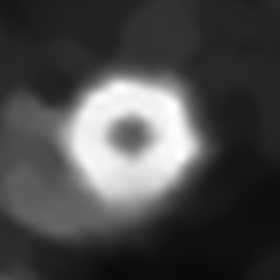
Myocardial perfusion SPECT with Tc-99m sestamibi at rest.
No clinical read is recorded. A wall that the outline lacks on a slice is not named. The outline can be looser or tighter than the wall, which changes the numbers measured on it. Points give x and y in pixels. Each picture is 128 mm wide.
Short axis, apical third.
Anterior wall at x=129, y=95, lateral wall at x=176, y=141, inferior wall at x=129, y=183 and septum at x=84, y=140.
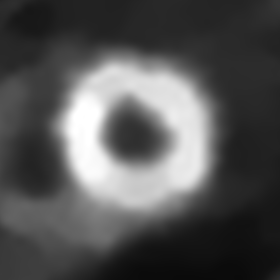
Short axis, mid-ventricle.
Anterior wall at x=136, y=79, lateral wall at x=192, y=136, inferior wall at x=136, y=193 and septum at x=80, y=136.
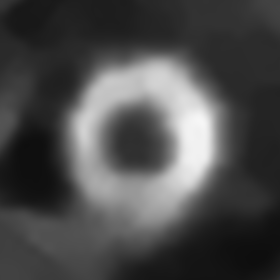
Short axis, basal third.
Anterior wall at x=145, y=78, lateral wall at x=198, y=141, inferior wall at x=145, y=203 and septum at x=84, y=141.
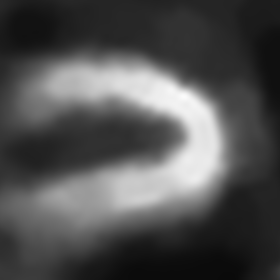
Vertical long axis.
Anterior wall at x=132, y=82, apex at x=205, y=146 and inferior wall at x=132, y=193.
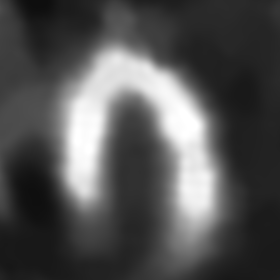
Horizontal long-axis slice.
Apex at x=129, y=69, lateral wall at x=190, y=143 and septum at x=81, y=143.